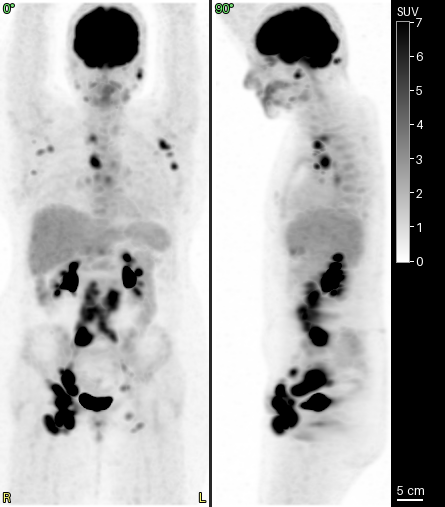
18F-FDG PET projections (MIP), front view first, scale to SUV 7.
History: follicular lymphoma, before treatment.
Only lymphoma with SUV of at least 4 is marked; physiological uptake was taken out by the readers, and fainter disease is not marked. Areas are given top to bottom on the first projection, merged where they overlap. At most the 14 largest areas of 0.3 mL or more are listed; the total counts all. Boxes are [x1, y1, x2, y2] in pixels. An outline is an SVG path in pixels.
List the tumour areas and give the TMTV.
1. Box [86, 59, 92, 63]: from the skull base to the neck, on the right, 0.8 mL, SUVmax 7.0.
2. Box [136, 71, 142, 79]: at the level of the neck, on the left, 1.3 mL, SUVmax 7.8.
3. Box [90, 135, 96, 141]: at the level of the lower neck and thoracic inlet, on the right, 1.5 mL, SUVmax 5.7.
4. Box [160, 141, 170, 149]: in the axilla, on the left, 3.2 mL, SUVmax 7.8.
5. Box [90, 155, 102, 169]: in the mediastinum, on the right, 7.2 mL, SUVmax 10.2.
6. Box [172, 163, 178, 169]: in the axilla, on the left, 1.1 mL, SUVmax 7.0.
7. Outline M92 281L88 285L86 294L84 295V304L80 311L82 318L76 325L74 345L76 347H86L92 343L94 333L88 330L86 326L95 319L98 320V331L107 335L112 341H116V333L108 328L106 320L113 311L118 309L120 291L108 289V294L102 301L103 306L101 307L96 302V298L100 295V291L96 288V281Z: from the abdomen to the pelvis, on both sides of the midline, 132 mL, SUVmax 21.8.
8. Outline M66 367L60 377L62 382L61 385L50 383V389L54 392V405L58 410L53 417L52 415H44V425L52 435H58L63 431L68 433L71 429H74L76 425L74 416L78 413V405L72 398L78 395V385L76 384V375L72 372V367Z: from the pelvis to the thighs, on the right, 152 mL, SUVmax 19.6.
TMTV 299 mL, highest SUV 21.8. Disease on both sides of the diaphragm.